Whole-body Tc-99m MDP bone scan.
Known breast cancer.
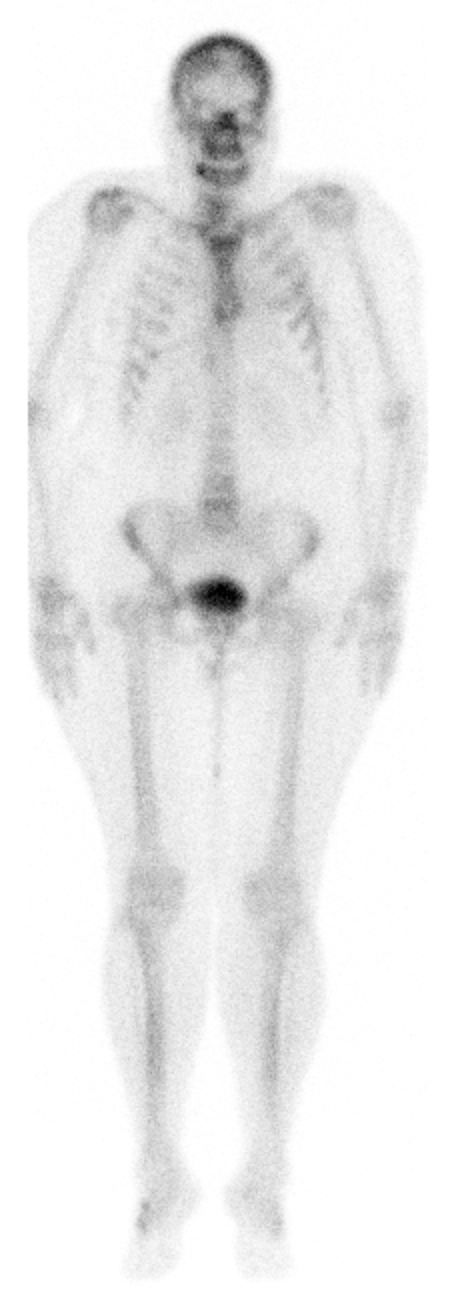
Anterior view.
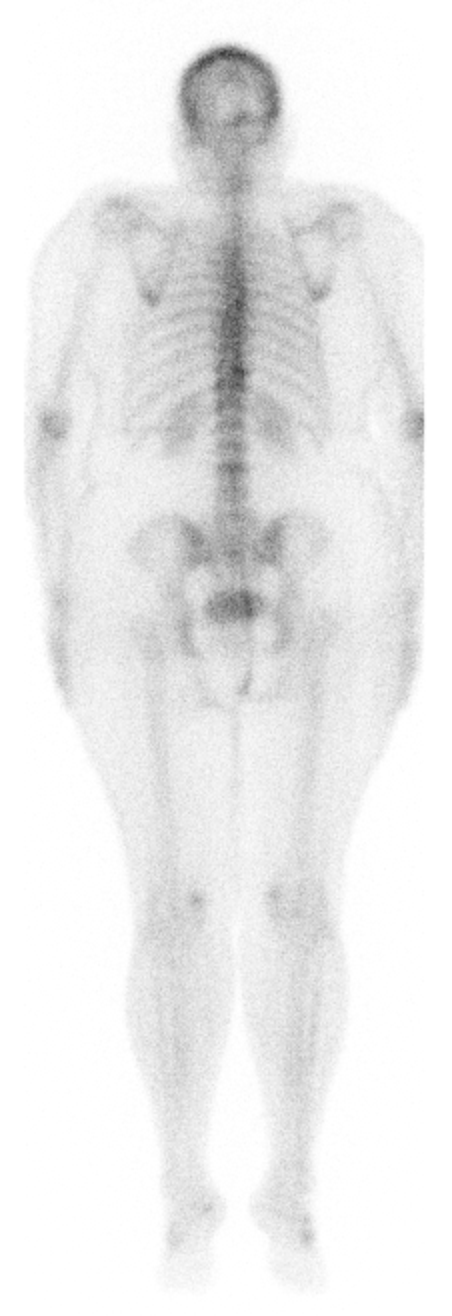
Posterior view.
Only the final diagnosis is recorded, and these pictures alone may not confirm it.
Diagnosis: no bone metastases